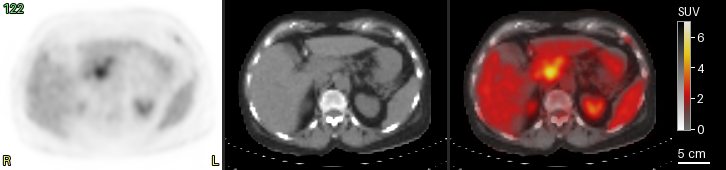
PET/CT with FDG, axial slices, top to bottom.
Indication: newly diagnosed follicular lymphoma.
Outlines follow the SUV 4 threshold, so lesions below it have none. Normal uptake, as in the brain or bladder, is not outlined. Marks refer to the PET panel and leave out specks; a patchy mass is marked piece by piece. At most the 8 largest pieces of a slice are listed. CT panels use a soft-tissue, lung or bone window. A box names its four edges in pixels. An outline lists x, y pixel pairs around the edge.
Slice 122, abdomen: tumour on the right, box left=95, top=65, right=107, bottom=78, SUVmax 5.6.
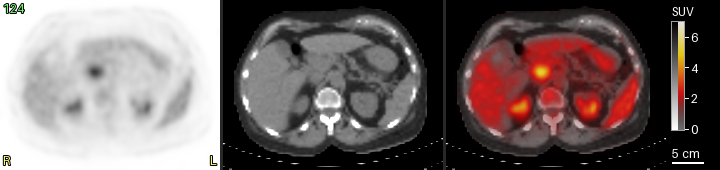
Slice 124, abdomen: tumour on the right, box left=90, top=67, right=100, bottom=78, SUVmax 5.4.
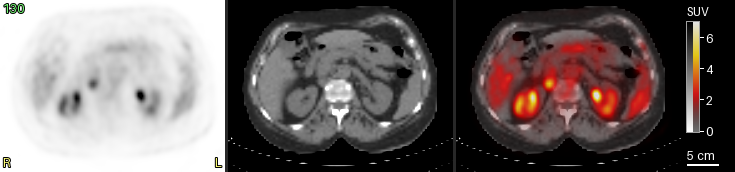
Slice 130, abdomen: tumour on the right, box left=90, top=80, right=97, bottom=87, SUVmax 5.0.
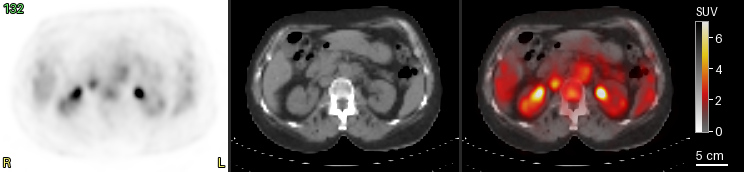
Slice 132, abdomen: tumour on the right, box left=90, top=82, right=95, bottom=87, SUVmax 4.7.
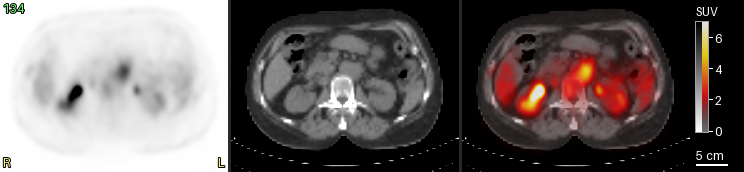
Slice 134, abdomen: tumour on the left, box left=118, top=65, right=128, bottom=79, SUVmax 5.3.
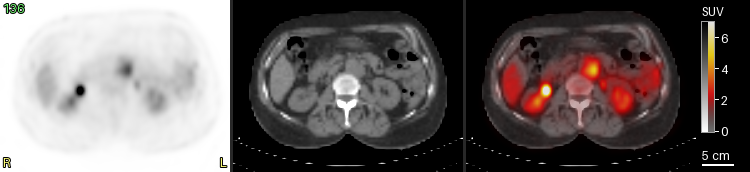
Slice 136, abdomen: tumour on the left, box left=123, top=65, right=130, bottom=75, SUVmax 5.0.
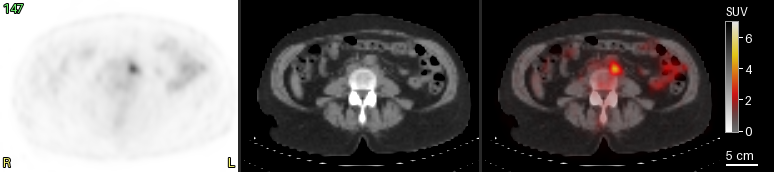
Slice 147, abdomen: tumour on the left, box left=130, top=67, right=135, bottom=72, SUVmax 4.4.
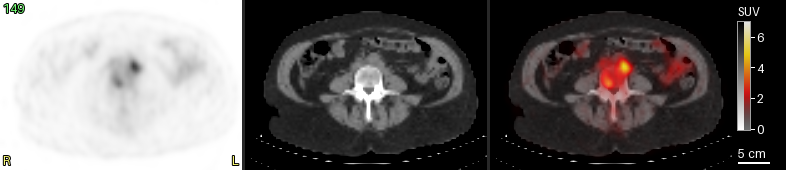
Slice 149, abdomen: tumour on the left, box left=132, top=62, right=137, bottom=72, SUVmax 5.3.
These slices show tumour at the level of the abdomen, on both sides; the highest SUV on them is 5.6.